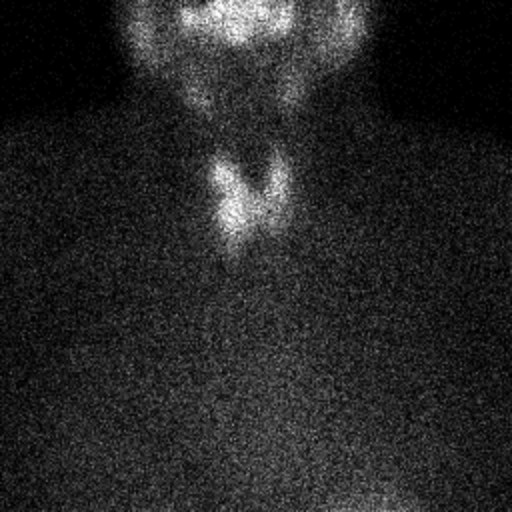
Tc-99m pertechnetate thyroid scan.
Anterior view.
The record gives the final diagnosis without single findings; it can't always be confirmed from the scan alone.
Diagnosis: multinodular goiter.